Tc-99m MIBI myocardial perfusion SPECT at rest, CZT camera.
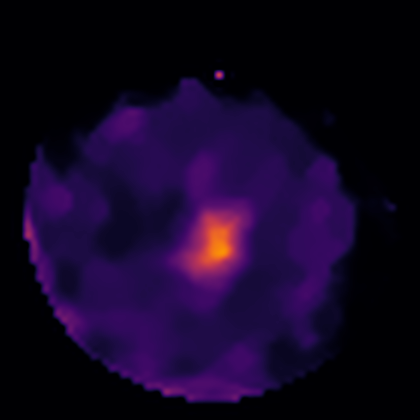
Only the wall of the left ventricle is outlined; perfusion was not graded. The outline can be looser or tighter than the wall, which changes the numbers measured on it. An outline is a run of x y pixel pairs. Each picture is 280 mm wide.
The front of the chest is at the top and the patient's left on the right.
Transaxial slice 1 of 7, from the top down, 12 mm apart.
Wall outline 208 216 230 216 239 225 239 248 232 261 218 269 201 269 192 260 204 236 204 220.
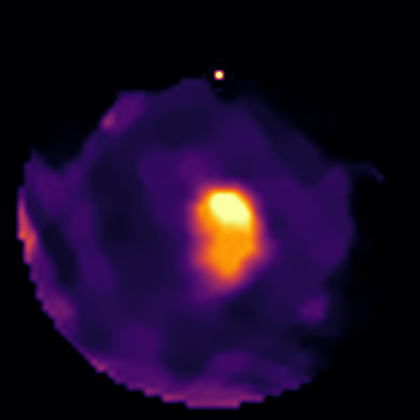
Slice 2.
Wall outline 202 186 242 186 257 207 257 218 263 225 263 254 236 281 219 281 198 265 198 249 204 237 192 218 192 207.
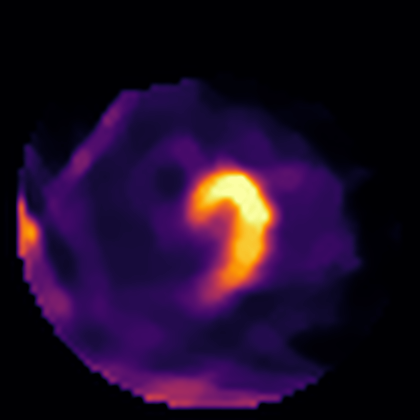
Slice 3.
Wall outline 213 168 242 168 254 174 275 207 275 224 263 243 263 260 255 275 236 287 220 287 216 283 216 261 222 254 222 231 228 224 227 218 218 216 211 227 196 227 192 223 192 183.
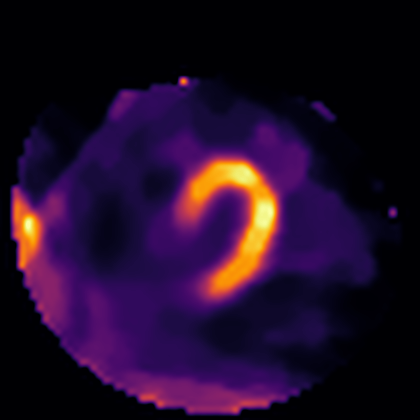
Slice 4.
Wall outline 219 156 242 156 273 186 275 236 263 255 261 269 230 293 214 299 206 283 212 270 232 251 246 224 246 201 236 191 219 191 205 204 201 214 184 215 180 211 180 195 194 174.
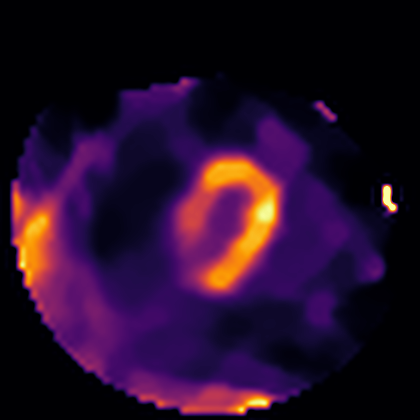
Slice 5.
Wall outline 219 156 242 156 273 175 281 189 281 212 275 219 275 236 241 276 238 285 224 293 213 293 198 283 200 265 219 257 238 233 240 208 250 199 242 191 225 191 211 204 209 218 194 233 180 224 180 207 192 194 205 164.
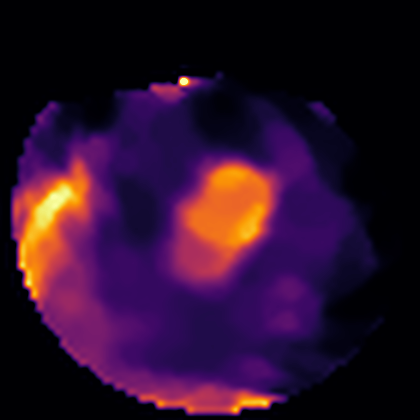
Slice 6.
Wall outline 219 162 248 162 267 175 275 189 275 206 269 213 269 230 239 261 224 269 208 269 210 250 181 231 180 213 204 188 205 170.
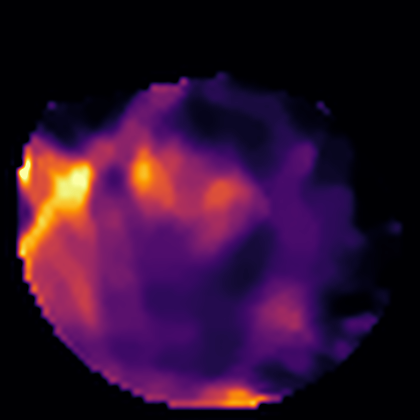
Slice 7.
Wall outline 213 180 237 181 239 200 218 215 207 215 198 201.
Volume of the experts' 3D outline of the wall: 197 mL.